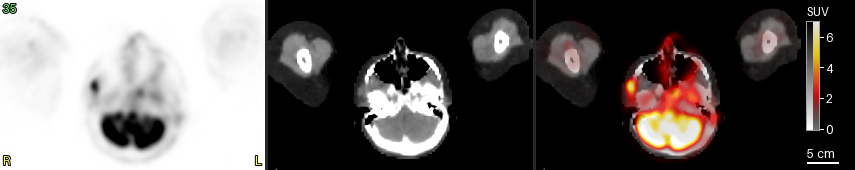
Axial 18F-FDG PET/CT slices; each shows PET in inverted grey, CT and fused PET/CT.
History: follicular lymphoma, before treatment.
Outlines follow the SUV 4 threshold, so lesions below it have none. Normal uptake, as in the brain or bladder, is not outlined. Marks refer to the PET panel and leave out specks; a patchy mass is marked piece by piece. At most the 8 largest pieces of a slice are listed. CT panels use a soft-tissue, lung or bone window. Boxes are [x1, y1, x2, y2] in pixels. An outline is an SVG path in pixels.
Slice 35, face and skull base: tumour on the right, box [90, 80, 98, 93], SUVmax 6.7; in bone, on the left, box [138, 90, 143, 95], SUVmax 4.2.
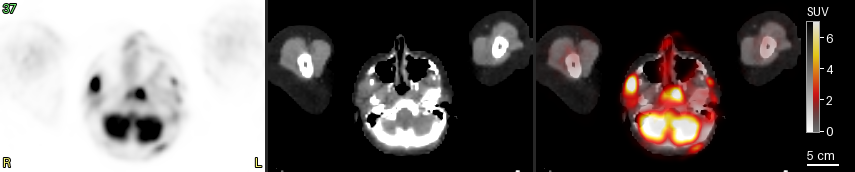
Slice 37, neck: tumour on the right, box [90, 77, 100, 95], SUVmax 11.3; near the midline, outline M138 87L136 90L128 92L127 96L145 102L148 96L142 87Z, SUVmax 10.4.
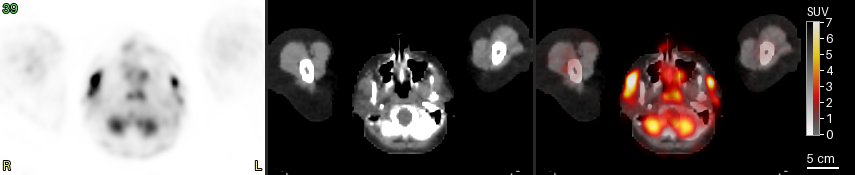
Slice 39, neck: tumour on the right, outline M96 72L90 78L88 95L90 97L100 89V79L103 74Z, SUVmax 12.3; on the left, box [137, 92, 143, 98], SUVmax 4.7; on the left, box [172, 78, 178, 88], SUVmax 7.6.
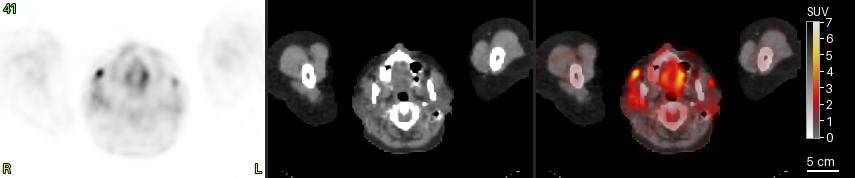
Slice 41, neck: tumour on the right, box [97, 70, 103, 78], SUVmax 7.3.
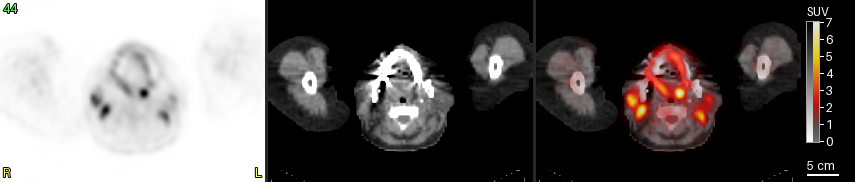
Slice 44, neck: tumour on the right, box [92, 95, 100, 105], SUVmax 5.4; on the right, box [100, 105, 110, 117], SUVmax 7.0; on the left, box [162, 112, 168, 120], SUVmax 5.0.
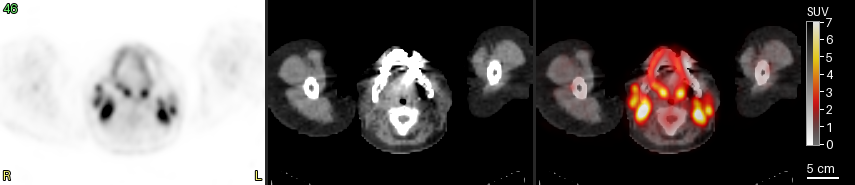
Slice 46, neck: tumour on the right, box [95, 95, 102, 107], SUVmax 5.3; on the right, box [97, 85, 100, 92], SUVmax 5.1; on the right, box [100, 100, 115, 120], SUVmax 10.9; on the left, outline M160 102L157 119L161 123H169L170 116L175 114V108H170L168 114Z, SUVmax 9.2.
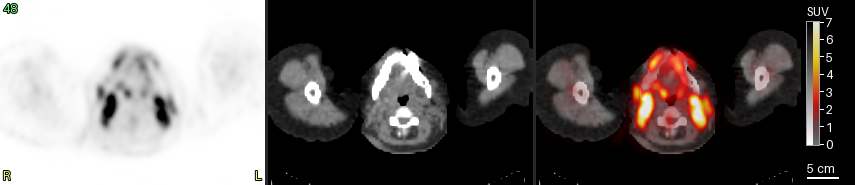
Slice 48, neck: tumour on the right, box [97, 88, 103, 97], SUVmax 5.3; on the right, box [102, 92, 118, 127], SUVmax 9.8; on the left, outline M156 94L155 117L161 125L167 127L170 124L168 109L174 104Z, SUVmax 9.9.
These slices show tumour from the skull base to the neck, on both sides; the highest SUV on them is 12.3.